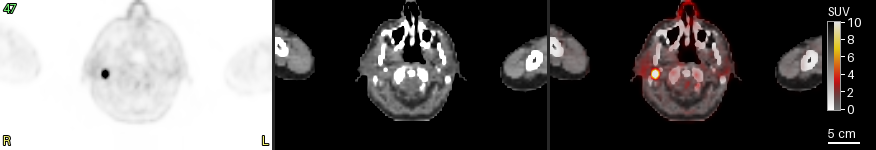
FDG PET/CT cross-sections from the top down: PET, CT and both together.
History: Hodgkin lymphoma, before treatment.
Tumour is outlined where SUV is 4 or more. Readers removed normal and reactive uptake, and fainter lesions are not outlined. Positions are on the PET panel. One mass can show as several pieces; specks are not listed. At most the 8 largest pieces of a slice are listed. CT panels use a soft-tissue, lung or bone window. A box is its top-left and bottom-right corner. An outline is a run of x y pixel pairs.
Slice 47, neck: tumour on the right, box (102, 68), (109, 79), SUVmax 28.3.
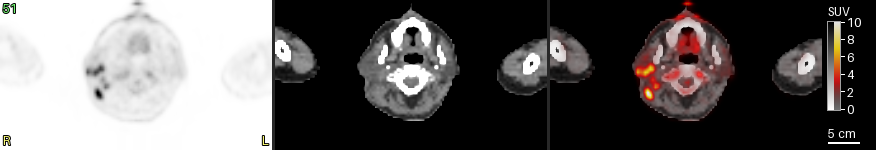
Slice 51, neck:
- On the right, outline 101 62 95 68 88 68 85 75 99 76 104 71, SUVmax 7.6
- On the right, box (94, 89), (104, 99), SUVmax 11.4
- On the right, box (104, 84), (109, 89), SUVmax 5.5
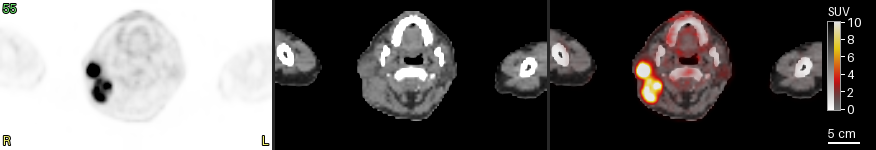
Slice 55, neck: tumour on the right, outline 90 61 86 67 86 75 94 80 92 97 95 102 104 104 112 91 112 82 102 75 101 64, SUVmax 18.5.
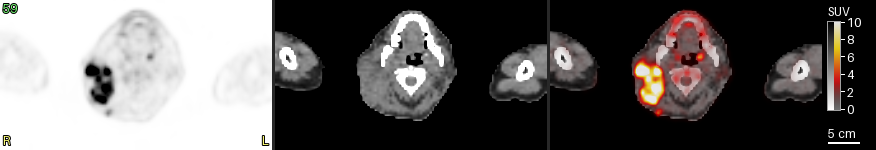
Slice 59, neck: tumour on the right, outline 90 60 84 69 90 79 94 80 94 85 88 94 92 96 92 102 106 104 114 94 112 69 109 66 98 66, SUVmax 16.3.
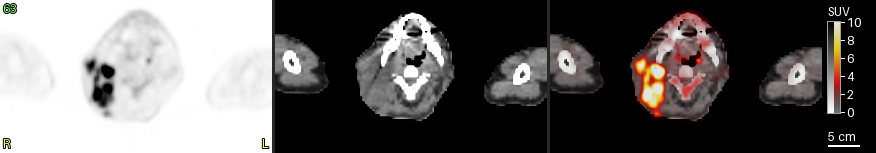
Slice 63, neck: tumour on the right, outline 92 59 84 65 90 74 94 73 92 102 100 107 109 107 111 102 114 102 112 80 114 79 114 67 109 64 98 66 97 60, SUVmax 19.8.
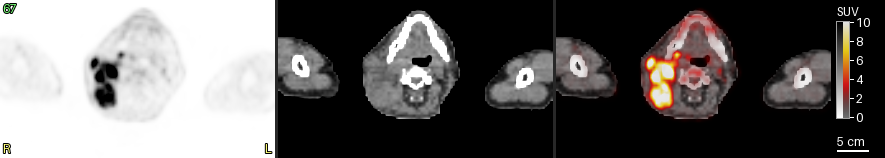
Slice 67, neck: tumour on the right, outline 120 50 116 61 101 61 95 55 89 64 94 73 94 81 97 83 94 99 103 110 117 104 117 95 112 83 120 78 117 68 125 54, SUVmax 18.2.
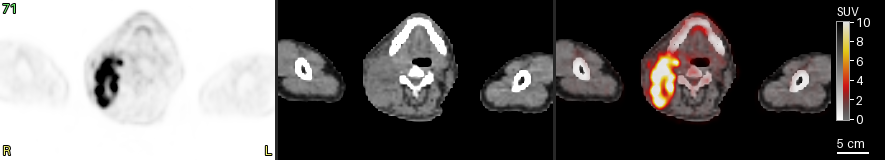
Slice 71, neck: tumour on the right, outline 110 53 108 56 102 56 102 62 94 72 97 85 94 87 94 96 102 109 107 109 117 96 120 87 117 82 120 76 117 68 125 63, SUVmax 18.1.
These slices show tumour at the level of the neck, on the right; the highest SUV on them is 28.3.